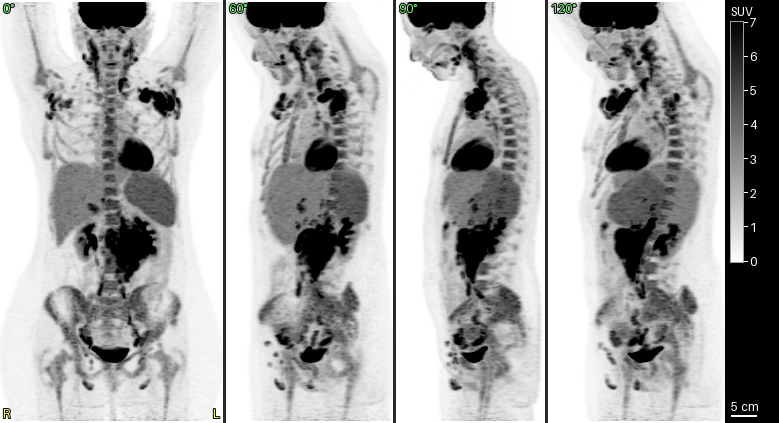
Whole-body FDG PET MIP from 4 directions, grey scale SUV 0 to 7.
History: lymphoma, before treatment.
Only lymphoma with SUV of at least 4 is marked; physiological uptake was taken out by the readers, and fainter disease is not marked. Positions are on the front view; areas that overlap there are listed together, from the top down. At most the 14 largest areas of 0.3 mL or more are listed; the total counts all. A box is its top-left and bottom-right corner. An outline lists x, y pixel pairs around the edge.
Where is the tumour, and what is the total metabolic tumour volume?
1. Outline [133, 36, 129, 40, 129, 44, 127, 47, 123, 50, 123, 57, 129, 58, 129, 62, 128, 63, 127, 61, 123, 61, 123, 70, 121, 71, 121, 77, 117, 81, 117, 90, 119, 91, 119, 93, 123, 93, 121, 91, 123, 90, 124, 87, 129, 88, 125, 75, 127, 74, 129, 67, 131, 66, 133, 54, 135, 52, 135, 49, 133, 48, 133, 41, 131, 40, 133, 37]: from the neck to the thoracic inlet, on the left, 18 mL, SUVmax 9.4.
2. Outline [92, 38, 87, 41, 91, 52, 89, 61, 93, 64, 89, 69, 95, 74, 97, 83, 101, 83, 99, 79, 101, 72, 99, 71, 99, 60, 101, 58, 99, 55, 99, 49]: from the neck to the thoracic inlet, on the right, 15 mL, SUVmax 9.4.
3. Outline [137, 88, 140, 94, 137, 96, 142, 103, 148, 104, 153, 99, 154, 101, 152, 104, 154, 105, 154, 109, 164, 118, 170, 117, 169, 112, 173, 111, 177, 119, 180, 116, 180, 99, 176, 96, 176, 90, 174, 88, 170, 90, 172, 93, 169, 94, 166, 91, 162, 93, 147, 88, 142, 90]: from the thoracic inlet to the chest, on the left, 55 mL, SUVmax 13.3.
4. Outline [50, 93, 48, 103, 50, 104, 50, 110, 56, 112, 54, 106, 56, 103, 60, 110, 64, 107, 66, 109, 70, 108, 72, 99, 64, 101, 62, 104, 60, 101, 60, 97, 55, 99, 54, 93]: from the thoracic inlet to the chest, on the right, 9.1 mL, SUVmax 9.6.
5. Box (107, 198), (115, 210): at the level of the abdomen, near the midline, 2.1 mL, SUVmax 6.1.
6. Box (87, 203), (101, 214): at the level of the abdomen, on the right, 5.7 mL, SUVmax 7.0.
7. Outline [115, 208, 117, 212, 114, 217, 113, 214, 107, 214, 107, 217, 109, 219, 118, 219, 119, 226, 107, 228, 102, 235, 99, 235, 99, 241, 105, 240, 105, 245, 101, 246, 103, 250, 101, 253, 105, 257, 105, 264, 115, 266, 113, 273, 117, 284, 123, 285, 124, 283, 129, 283, 133, 274, 140, 269, 142, 263, 152, 254, 152, 239, 142, 230, 137, 221, 126, 219, 121, 214, 121, 208]: at the level of the abdomen, on the left, 290 mL, SUVmax 11.6.
8. Box (97, 275), (105, 297): from the abdomen to the pelvis, on the right, 3.3 mL, SUVmax 7.8.
9. Box (119, 286), (127, 300): at the level of the pelvis, on the left, 3.4 mL, SUVmax 8.5.
10. Outline [127, 309, 127, 325, 133, 328, 131, 329, 133, 333, 131, 336, 135, 337, 133, 347, 138, 345, 142, 347, 150, 337, 150, 330, 144, 332, 143, 336, 141, 336, 137, 332, 135, 325, 131, 322, 131, 313, 127, 308]: at the level of the pelvis, on the left, 14 mL, SUVmax 8.9.
11. Outline [85, 324, 78, 329, 80, 333, 78, 337, 90, 349, 93, 348, 93, 338, 89, 335, 91, 331, 87, 327, 89, 324]: at the level of the pelvis, on the right, 14 mL, SUVmax 9.1.
TMTV 428 mL, highest SUV 13.3. Tumour above and below the diaphragm.
Tissue diagnosis: follicular lymphoma.